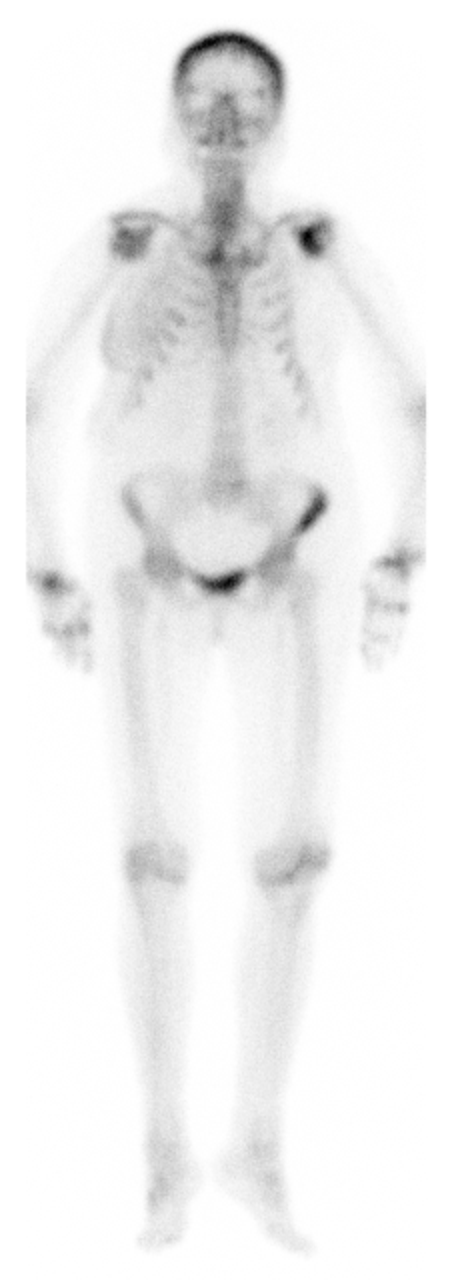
Anterior view.
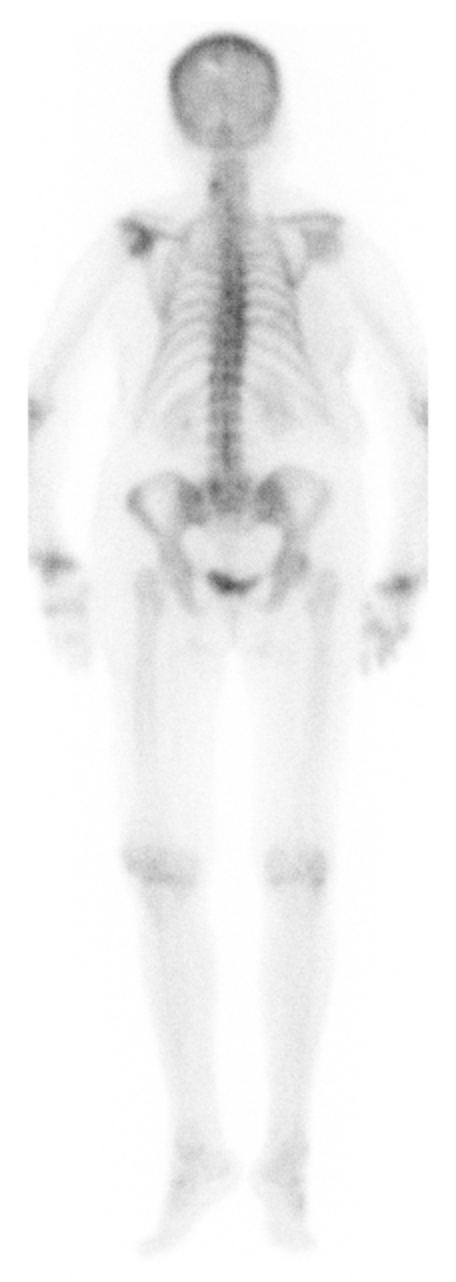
Posterior view.
Whole-body Tc-99m MDP bone scan.
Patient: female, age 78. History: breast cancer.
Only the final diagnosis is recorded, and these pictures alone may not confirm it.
Diagnosis: no bone metastases